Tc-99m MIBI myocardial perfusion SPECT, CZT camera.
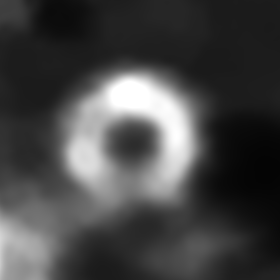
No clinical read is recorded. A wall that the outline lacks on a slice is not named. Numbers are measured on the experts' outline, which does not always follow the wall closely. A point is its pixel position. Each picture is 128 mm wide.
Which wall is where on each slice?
Apical short-axis slice.
Anterior wall at (x: 130, y: 91), lateral wall at (x: 178, y: 137), inferior wall at (x: 129, y: 187) and septum at (x: 82, y: 137).
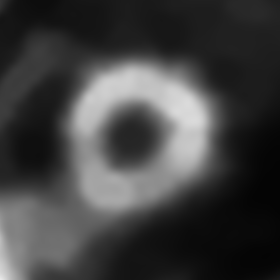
Mid-ventricular short-axis slice.
Anterior wall at (x: 140, y: 80), lateral wall at (x: 191, y: 136), inferior wall at (x: 140, y: 190) and septum at (x: 84, y: 136).
Mean counts as a share of the ventricle's peak: anterior wall 61%, lateral wall 61%, inferior wall 52% and septum 52%.
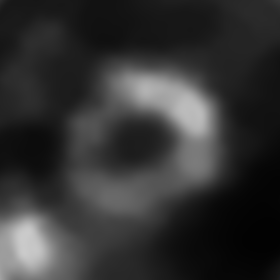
Short axis, basal third.
Anterior wall at (x: 150, y: 88), lateral wall at (x: 199, y: 139) and inferior wall at (x: 149, y: 191).
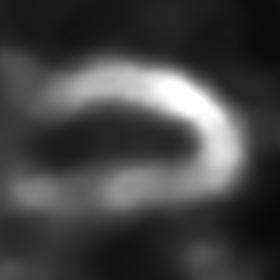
Vertical long axis.
Anterior wall at (x: 129, y: 80), apex at (x: 221, y: 137) and inferior wall at (x: 128, y: 191).
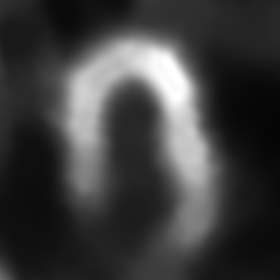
Horizontal long-axis slice.
Apex at (x: 138, y: 57), lateral wall at (x: 188, y: 140) and septum at (x: 83, y: 139).